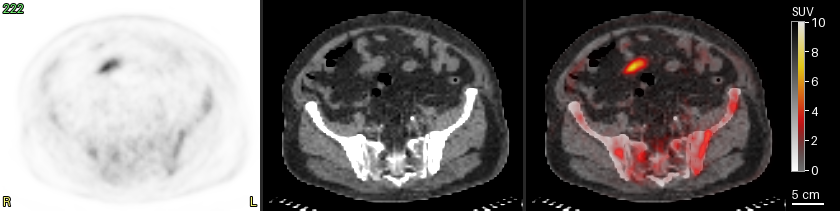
PET/CT with FDG, axial slices, top to bottom.
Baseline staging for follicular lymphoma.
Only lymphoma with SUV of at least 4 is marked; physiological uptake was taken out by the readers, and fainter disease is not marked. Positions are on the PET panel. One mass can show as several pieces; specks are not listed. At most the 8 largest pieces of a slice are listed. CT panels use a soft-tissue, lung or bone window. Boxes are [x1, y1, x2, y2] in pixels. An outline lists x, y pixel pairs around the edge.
{"slice": 222, "level": "pelvis", "tumour": [{"place": "on the right", "outline": [112, 58, 99, 71, 99, 72, 114, 69, 118, 61], "suv_max": 7.7}]}
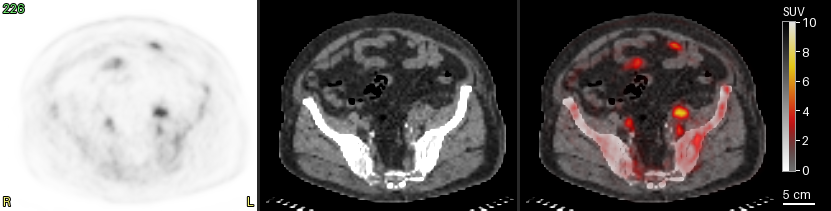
{"slice": 226, "level": "pelvis", "tumour": [{"place": "on the left", "box": [153, 107, 168, 117], "suv_max": 7.3}]}
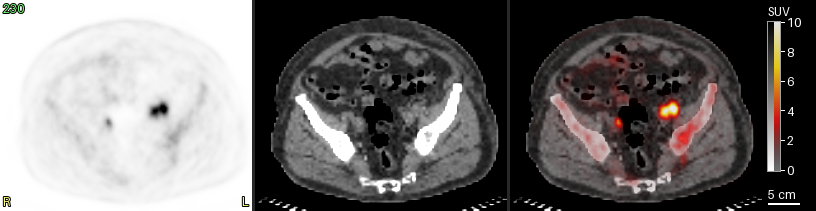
{"slice": 230, "level": "pelvis", "tumour": [{"place": "on the left", "box": [150, 102, 168, 117], "suv_max": 13.5}]}
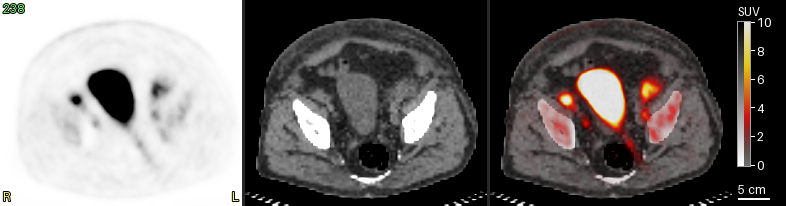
{"slice": 238, "level": "pelvis", "tumour": [{"place": "on the left", "box": [150, 81, 168, 99], "suv_max": 9.0}, {"place": "on the left", "box": [153, 112, 158, 119], "suv_max": 4.9}]}
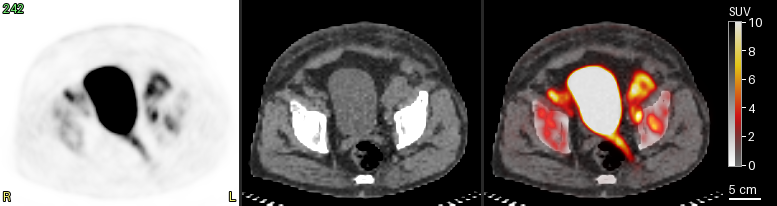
{"slice": 242, "level": "pelvis", "tumour": [{"place": "on the left", "outline": [156, 71, 150, 77, 142, 96, 146, 102, 149, 99, 160, 99, 170, 89, 170, 82], "suv_max": 10.6}, {"place": "on the left", "box": [147, 107, 158, 122], "suv_max": 10.1}, {"place": "in bone, on the left", "box": [165, 114, 175, 130], "suv_max": 6.9}]}
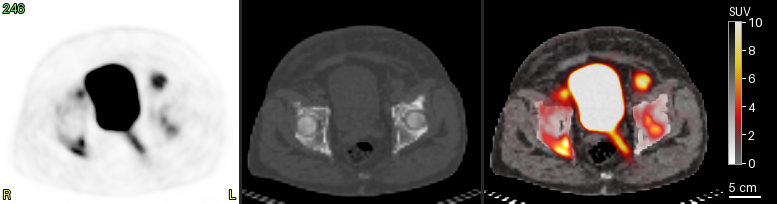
{"slice": 246, "level": "pelvis", "tumour": [{"place": "in bone, on the right", "box": [69, 138, 86, 158], "suv_max": 10.9}, {"place": "on the left", "box": [150, 74, 168, 89], "suv_max": 9.5}, {"place": "in bone, on the left", "outline": [161, 117, 160, 122, 165, 126, 165, 132, 168, 135, 175, 135, 178, 132, 175, 125, 169, 125, 168, 118], "suv_max": 6.1}]}
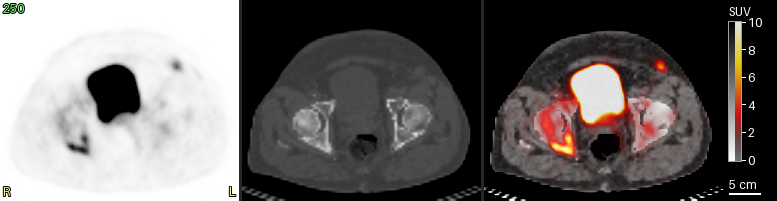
{"slice": 250, "level": "pelvis", "tumour": [{"place": "in bone, on the right", "outline": [82, 132, 80, 145, 67, 142, 66, 147, 75, 153, 89, 155, 89, 138], "suv_max": 9.8}, {"place": "in the groin or lower iliac region, on the left", "box": [173, 61, 181, 69], "suv_max": 6.6}]}
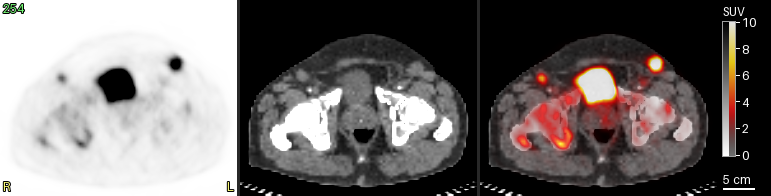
{"slice": 254, "level": "pelvis", "tumour": [{"place": "in the groin or lower iliac region, on the right", "box": [59, 74, 66, 81], "suv_max": 6.5}, {"place": "in bone, on the right", "outline": [83, 130, 87, 134, 86, 142, 74, 137, 73, 138, 80, 148, 86, 148, 92, 139, 92, 133, 84, 129], "suv_max": 8.3}, {"place": "in the groin or lower iliac region, on the left", "box": [168, 56, 183, 71], "suv_max": 17.9}]}
On these slices: tumour at the level of the pelvis, partly in bone and the groin or lower iliac region, on both sides, SUVmax 17.9.